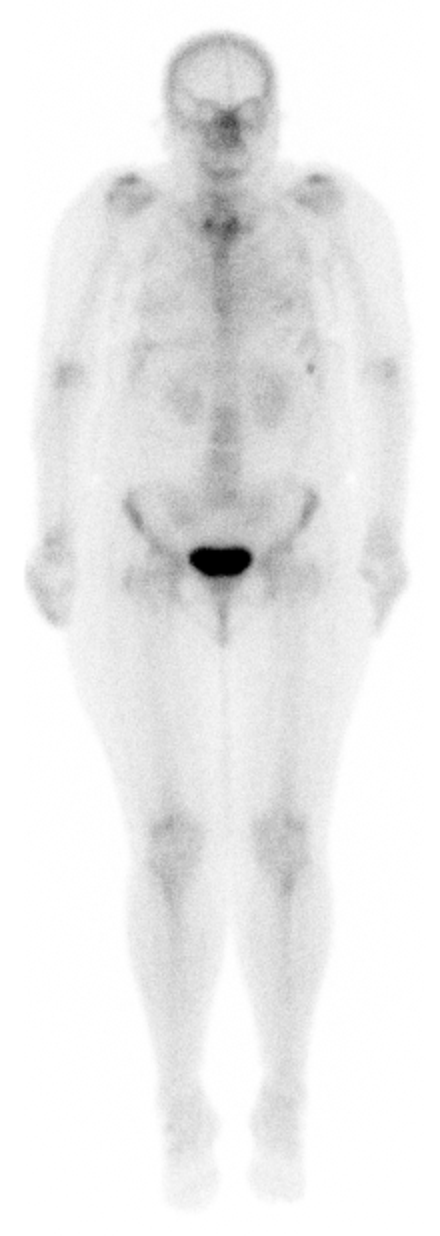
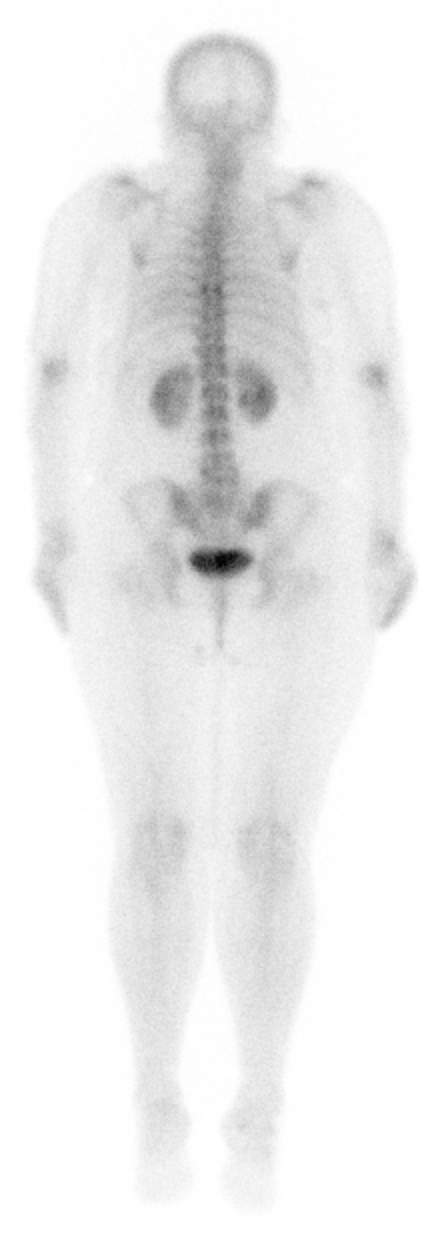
Bone scintigraphy of the whole body.
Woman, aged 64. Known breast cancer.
Anterior and posterior views.
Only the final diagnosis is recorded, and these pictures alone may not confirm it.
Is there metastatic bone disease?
No bone metastases.